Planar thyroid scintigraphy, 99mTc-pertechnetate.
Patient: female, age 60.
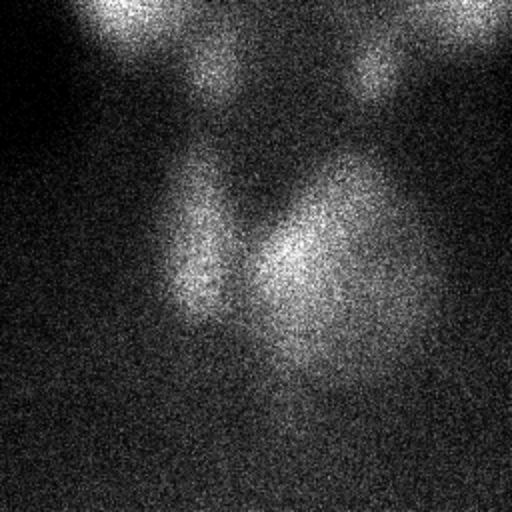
Anterior.
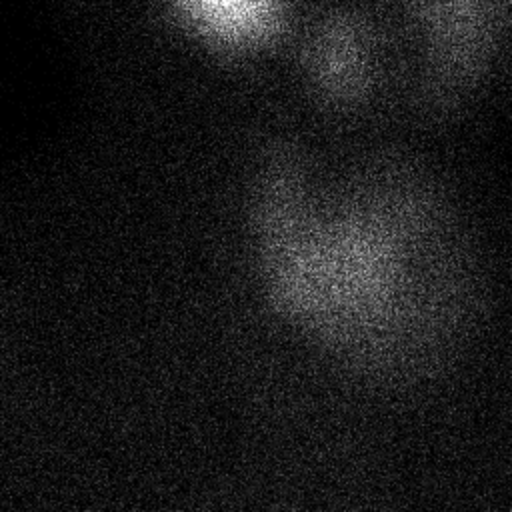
RAO.
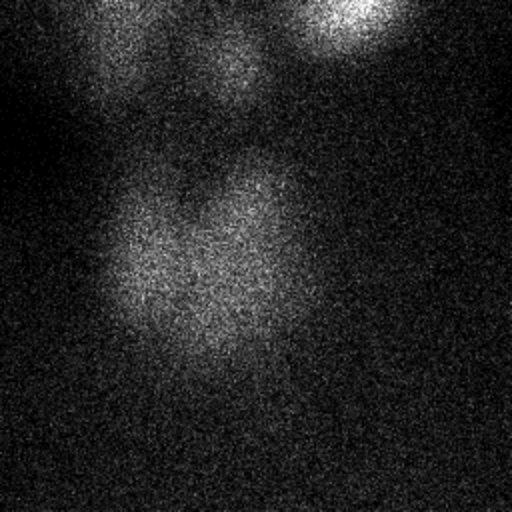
LAO.
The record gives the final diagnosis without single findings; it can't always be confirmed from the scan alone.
The study was read as follows: multinodular goiter.